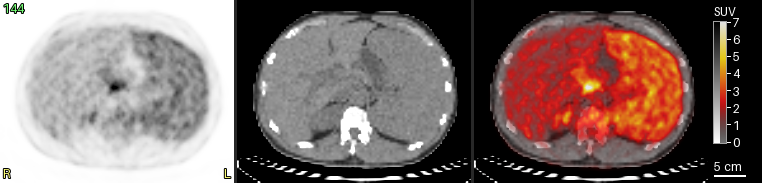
PET/CT with FDG, axial slices, top to bottom.
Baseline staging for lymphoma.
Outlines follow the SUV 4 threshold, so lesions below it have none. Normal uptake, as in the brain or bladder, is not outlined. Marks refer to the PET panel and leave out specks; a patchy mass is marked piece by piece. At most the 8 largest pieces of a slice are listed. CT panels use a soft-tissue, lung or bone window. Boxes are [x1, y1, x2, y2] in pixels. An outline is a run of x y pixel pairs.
Slice 144, abdomen:
- Near the midline, box [107, 81, 127, 94], SUVmax 8.3
- On the left, box [140, 114, 145, 122], SUVmax 5.0
- On the left, box [148, 33, 155, 43], SUVmax 5.4
- On the left, box [148, 51, 155, 58], SUVmax 5.2
- On the left, box [155, 102, 163, 109], SUVmax 4.7
- On the left, box [155, 114, 168, 125], SUVmax 4.6
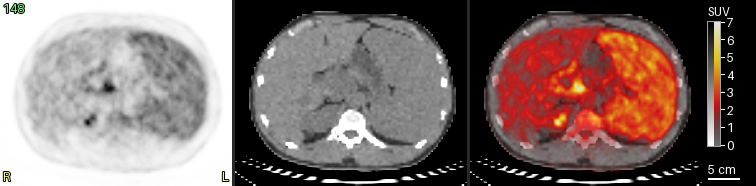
Slice 148, abdomen:
- On the right, box [102, 82, 115, 94], SUVmax 6.9
- On the left, outline 143 33 141 36 133 36 133 42 147 36 151 43 156 43 150 33, SUVmax 4.8
- On the left, box [140, 115, 143, 120], SUVmax 4.6
- On the left, box [143, 54, 150, 58], SUVmax 4.5
- On the left, box [158, 38, 168, 51], SUVmax 4.8
- On the left, box [158, 64, 161, 69], SUVmax 4.3
- In the spleen, box [166, 112, 171, 120], SUVmax 4.4
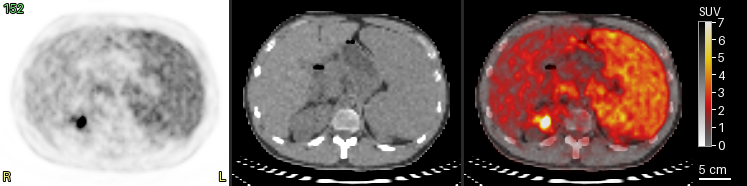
Slice 152, abdomen:
- On the left, box [135, 110, 140, 114], SUVmax 4.7
- On the left, box [143, 33, 153, 38], SUVmax 5.3
- On the left, box [153, 64, 165, 82], SUVmax 4.6
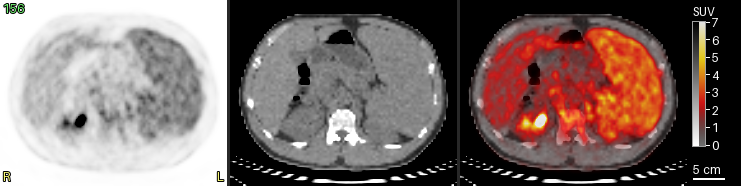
Slice 156, abdomen:
- On the left, box [138, 94, 145, 104], SUVmax 5.2
- On the left, box [146, 31, 153, 36], SUVmax 4.8
- On the left, box [148, 94, 156, 102], SUVmax 5.3
- On the left, box [153, 74, 163, 84], SUVmax 4.8
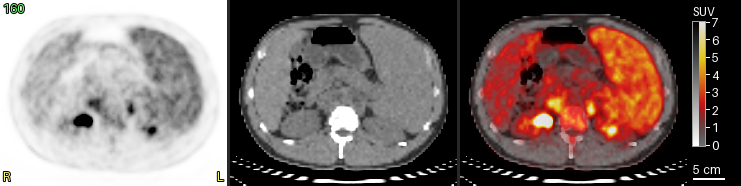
Slice 160, abdomen:
- On the left, box [128, 102, 135, 115], SUVmax 7.7
- On the left, box [140, 28, 145, 31], SUVmax 4.5
- On the left, box [150, 112, 158, 117], SUVmax 4.5
- On the left, box [153, 69, 163, 81], SUVmax 5.2
- In the spleen, box [163, 94, 181, 107], SUVmax 4.8
- On the left, box [174, 74, 181, 79], SUVmax 4.4
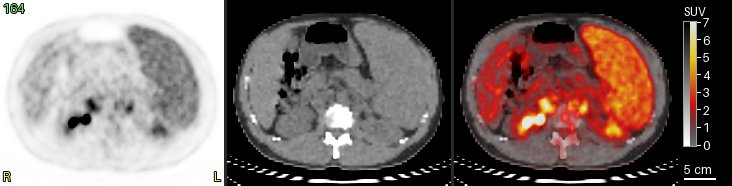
Slice 164, abdomen:
- On the left, box [125, 102, 132, 115], SUVmax 6.9
- On the left, box [135, 38, 145, 46], SUVmax 4.8
- On the left, box [143, 31, 153, 38], SUVmax 4.5
- In the spleen, box [155, 79, 160, 86], SUVmax 4.4
- On the left, box [158, 61, 165, 71], SUVmax 4.4
- In the spleen, box [158, 102, 168, 114], SUVmax 5.0
- In the spleen, box [165, 87, 171, 92], SUVmax 4.5
- In the spleen, box [173, 84, 178, 91], SUVmax 4.4
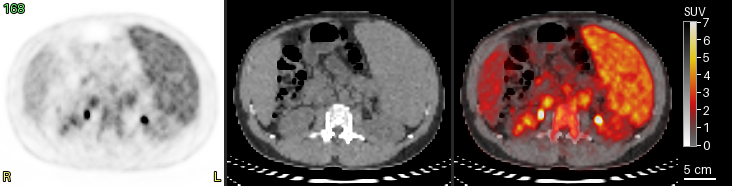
Slice 168, abdomen:
- On the left, box [127, 97, 135, 104], SUVmax 4.6
- On the left, box [132, 36, 140, 43], SUVmax 4.7
- On the left, box [138, 46, 143, 51], SUVmax 4.9
- On the left, box [148, 66, 155, 82], SUVmax 4.7
- On the left, box [158, 105, 163, 110], SUVmax 4.4
- On the left, box [163, 64, 170, 71], SUVmax 4.5
- On the left, box [166, 104, 176, 112], SUVmax 5.0
- On the left, box [173, 84, 183, 91], SUVmax 4.5
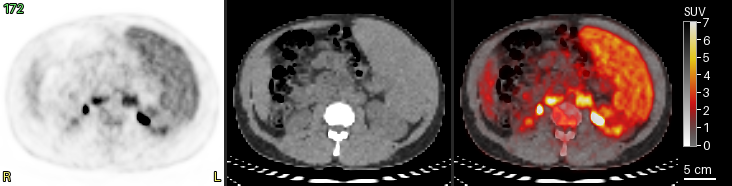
Slice 172, abdomen:
- On the left, box [122, 92, 137, 107], SUVmax 6.8
- On the left, box [140, 43, 147, 56], SUVmax 4.8
- On the left, box [148, 54, 155, 64], SUVmax 4.6
- On the left, box [160, 74, 165, 84], SUVmax 4.8
These slices show tumour at the level of the abdomen, partly in the spleen, on both sides; the highest SUV on them is 8.3.
Histology: follicular lymphoma.